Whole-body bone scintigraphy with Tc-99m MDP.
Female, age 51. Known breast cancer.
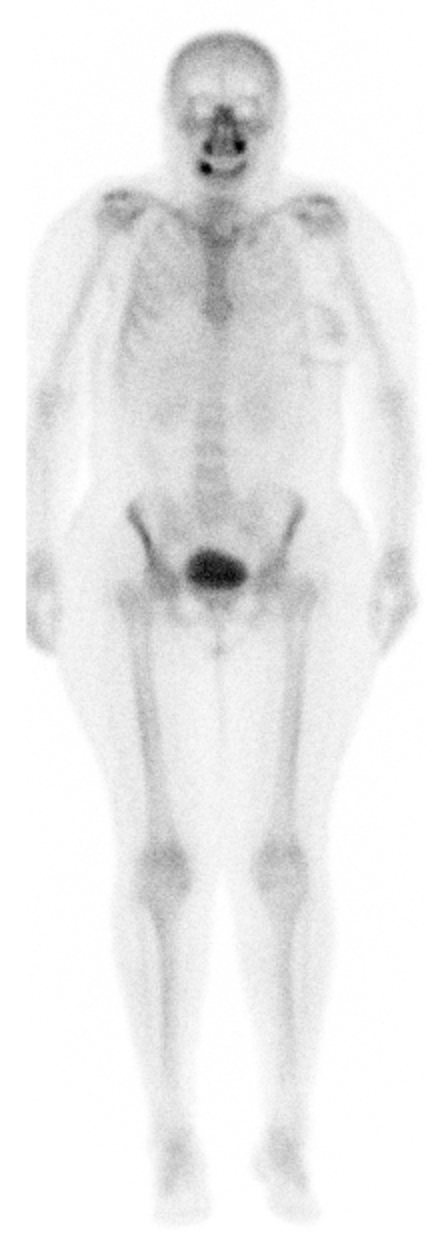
Anterior projection.
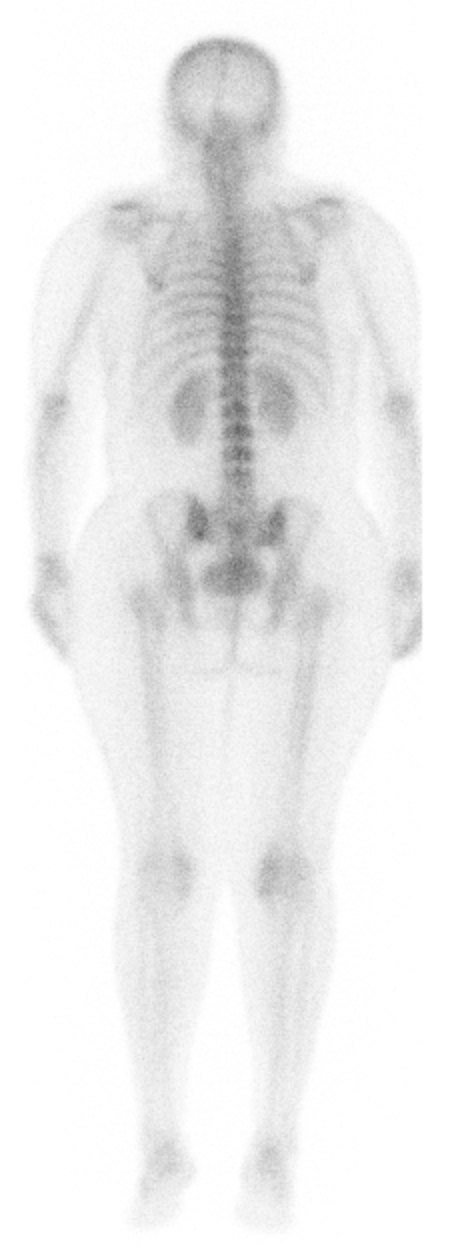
Posterior projection.
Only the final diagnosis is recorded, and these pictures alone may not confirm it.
Diagnosis: no bone metastases.